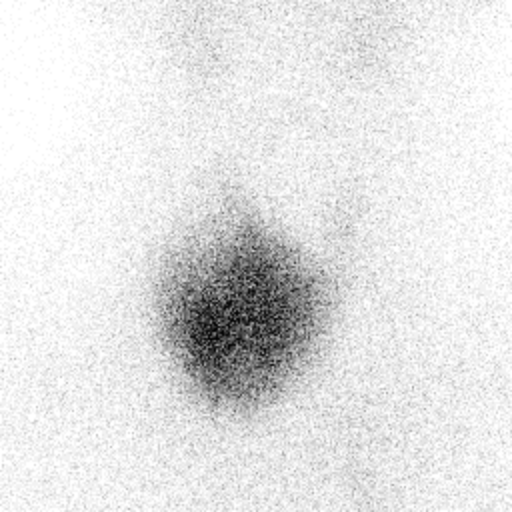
Tc-99m pertechnetate thyroid scan.
Anterior view.
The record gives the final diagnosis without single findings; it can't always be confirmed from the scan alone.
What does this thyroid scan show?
Autonomous nodule.